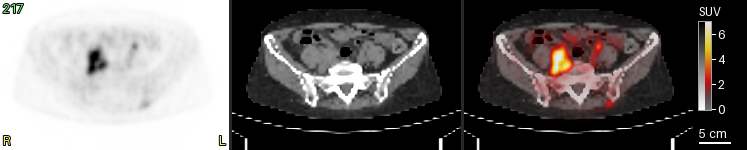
FDG PET/CT cross-sections from the top down: PET, CT and both together.
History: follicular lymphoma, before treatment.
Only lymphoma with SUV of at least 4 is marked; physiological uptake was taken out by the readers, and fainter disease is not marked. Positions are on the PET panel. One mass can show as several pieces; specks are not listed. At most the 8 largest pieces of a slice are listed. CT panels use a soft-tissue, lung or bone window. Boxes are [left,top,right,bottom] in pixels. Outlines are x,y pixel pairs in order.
Slice 217, pelvis: tumour on the right, box [89,49,107,74], SUVmax 7.8.
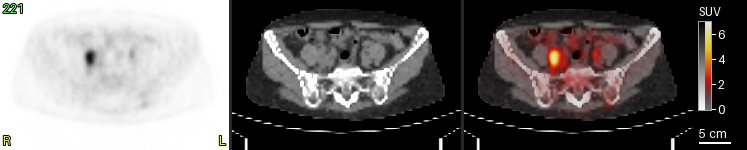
Slice 221, pelvis: tumour on the right, box [87,51,94,66], SUVmax 6.8.
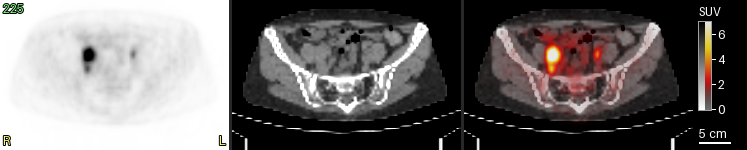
Slice 225, pelvis: tumour on the right, box [84,46,97,71], SUVmax 9.7.
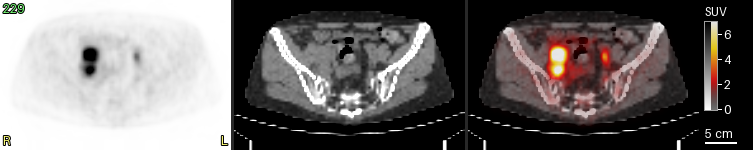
Slice 229, pelvis: tumour on the right, box [84,48,99,76], SUVmax 9.6.
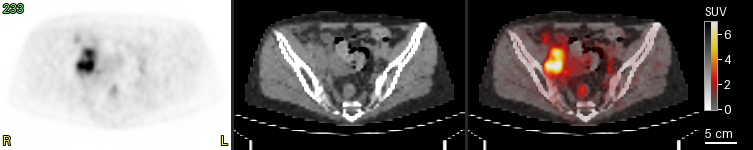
Slice 233, pelvis: tumour on the right, box [76,48,94,74], SUVmax 7.8.
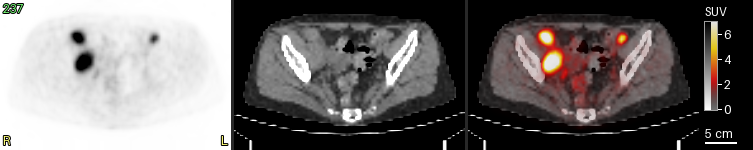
Slice 237, pelvis: tumour on the right, box [71,30,86,45], SUVmax 8.9; on the right, box [76,51,94,74], SUVmax 9.5; on the left, box [150,35,157,43], SUVmax 6.2.
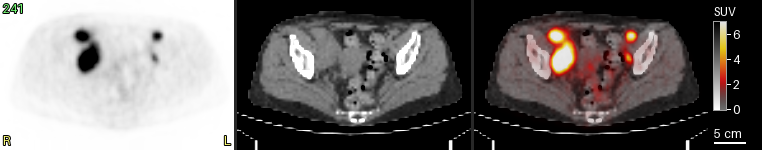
Slice 241, pelvis: tumour on the right, outline [77,30,74,38,79,43,87,43,89,47,79,54,79,62,76,64,79,71,88,74,99,63,99,46,89,33,85,30], SUVmax 10.3; on the left, box [153,33,163,41], SUVmax 7.3.
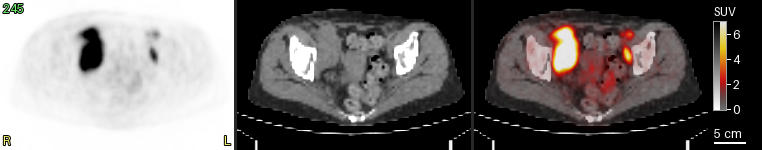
Slice 245, pelvis: tumour on the right, outline [87,28,79,33,84,40,84,44,79,56,79,68,84,73,99,68,104,58,104,43,99,36,99,31,96,28], SUVmax 10.3.
These slices show tumour at the level of the pelvis, on both sides; the highest SUV on them is 10.3.